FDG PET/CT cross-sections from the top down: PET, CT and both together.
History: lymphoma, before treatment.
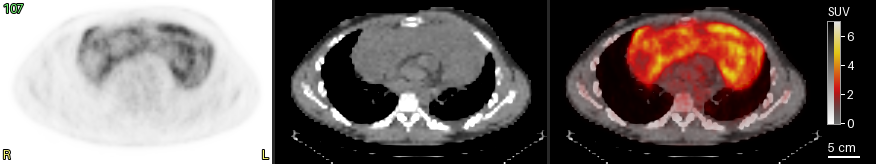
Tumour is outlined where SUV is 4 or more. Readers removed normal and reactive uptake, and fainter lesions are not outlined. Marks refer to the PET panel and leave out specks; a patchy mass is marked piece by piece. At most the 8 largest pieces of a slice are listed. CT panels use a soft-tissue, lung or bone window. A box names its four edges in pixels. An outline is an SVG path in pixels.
Slice 107, chest:
- On the right, box left=85, top=29, right=93, bottom=41, SUVmax 5.1
- On the right, outline M109 56L102 73L103 74L111 70L112 62L121 61V60Z, SUVmax 5.3
- In the mediastinum, near the midline, box left=129, top=50, right=134, bottom=56, SUVmax 4.5
- On the left, outline M167 24L157 28L158 29L174 35L180 32L190 37L183 26Z, SUVmax 5.4
- On the left, outline M174 66L172 73L184 83L188 74Z, SUVmax 5.3
- On the left, outline M179 40L181 55L187 52L189 71L196 64V59L191 56L197 54L189 44Z, SUVmax 5.4
- In the axilla, on the left, box left=208, top=47, right=211, bottom=58, SUVmax 4.3
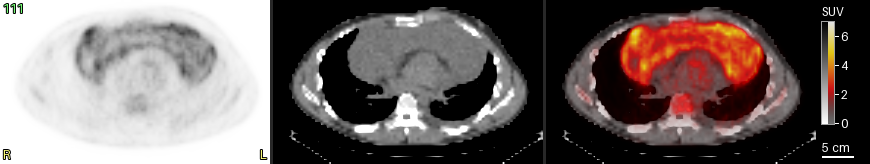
Slice 111, chest:
- On the right, box left=85, top=29, right=94, bottom=44, SUVmax 5.6
- On the right, box left=94, top=64, right=100, bottom=70, SUVmax 5.0
- In the mediastinum, on the right, box left=120, top=50, right=126, bottom=55, SUVmax 4.3
- On the left, outline M173 23L158 28L159 29H171L184 38L187 35L200 37H201L187 26L180 29Z, SUVmax 5.1
- On the left, box left=182, top=64, right=188, bottom=76, SUVmax 5.1
- In the axilla, on the left, box left=211, top=47, right=214, bottom=55, SUVmax 4.8
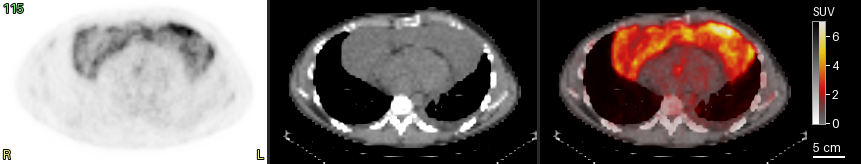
Slice 115, chest:
- On the right, box left=79, top=32, right=85, bottom=38, SUVmax 4.6
- On the right, box left=94, top=59, right=97, bottom=64, SUVmax 5.1
- On the right, box left=109, top=47, right=114, bottom=53, SUVmax 4.4
- On the right, box left=114, top=41, right=126, bottom=50, SUVmax 5.1
- On the left, box left=141, top=26, right=153, bottom=41, SUVmax 5.1
- On the left, outline M169 23L166 26H163L159 32V33L162 29L165 32H171L174 35H180L185 40V45L179 48L184 53L186 50H187L189 56H195L196 53H193L188 49V40L195 35L199 38V32H195L193 29H189L187 26H180L178 23Z, SUVmax 7.6
- In the axilla, on the left, box left=206, top=44, right=214, bottom=61, SUVmax 5.5
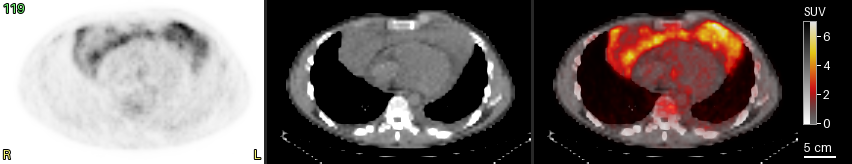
Slice 119, chest:
- On the right, box left=76, top=29, right=85, bottom=35, SUVmax 5.3
- On the right, box left=91, top=50, right=100, bottom=64, SUVmax 5.5
- On the right, outline M121 35L119 41H109L106 49L125 44L132 36Z, SUVmax 5.7
- On the left, box left=147, top=32, right=152, bottom=35, SUVmax 4.9
- On the left, outline M170 23L173 28L163 33L168 41H176L173 37L180 33V42L184 38L194 44L193 29L183 23Z, SUVmax 7.5
- On the left, box left=197, top=38, right=205, bottom=52, SUVmax 4.8
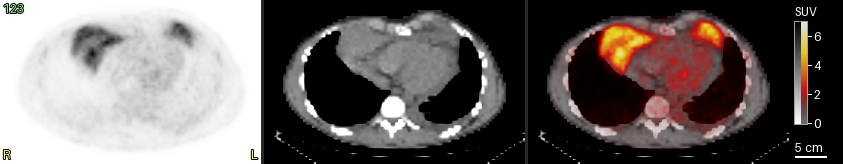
Slice 123, chest:
- On the right, outline M83 26L76 33L73 49L78 50L87 38L95 35L100 42L95 47L88 48L85 61L96 67L97 57L104 47H111L123 40L118 35L115 38L102 29H89Z, SUVmax 6.9
- On the left, outline M174 22V33L177 30L179 35L192 38V37L182 24Z, SUVmax 5.6
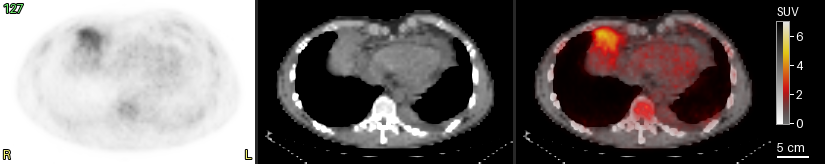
Slice 127, chest: tumour on the right, box left=82, top=29, right=94, bottom=41, SUVmax 4.8.
On these slices: tumour at the level of the chest, partly in the mediastinum, on both sides, SUVmax 7.6.
Histology: Hodgkin lymphoma.